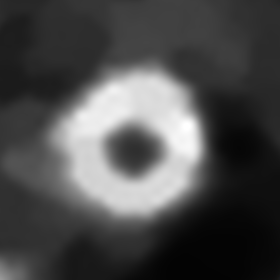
Tc-99m MIBI myocardial perfusion SPECT at rest, CZT camera.
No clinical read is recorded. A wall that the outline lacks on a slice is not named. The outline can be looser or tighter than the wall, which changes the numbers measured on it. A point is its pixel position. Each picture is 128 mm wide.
Apical short-axis slice.
Anterior wall at (x: 131, y: 92), lateral wall at (x: 184, y: 144), inferior wall at (x: 131, y: 199) and septum at (x: 79, y: 143).
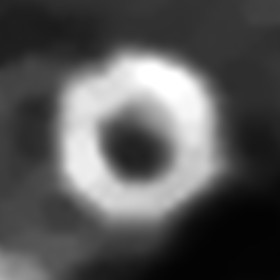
Short axis, mid-ventricle.
Anterior wall at (x: 137, y: 76), lateral wall at (x: 195, y: 138), inferior wall at (x: 137, y: 203) and septum at (x: 77, y: 138).
Mean counts as a share of the ventricle's peak: anterior wall 77%, lateral wall 70%, inferior wall 66% and septum 73%.
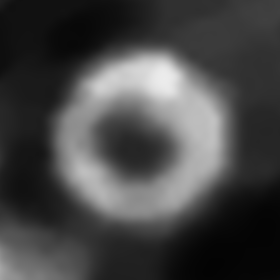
Basal short-axis slice.
Anterior wall at (x: 144, y: 76), lateral wall at (x: 204, y: 136), inferior wall at (x: 144, y: 203) and septum at (x: 74, y: 136).
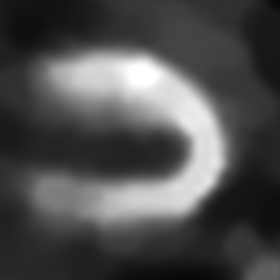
Vertical long-axis slice.
Anterior wall at (x: 133, y: 77), apex at (x: 207, y: 139) and inferior wall at (x: 132, y: 203).
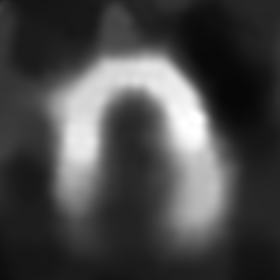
Horizontal long axis.
Apex at (x: 138, y: 71), lateral wall at (x: 193, y: 143) and septum at (x: 78, y: 143).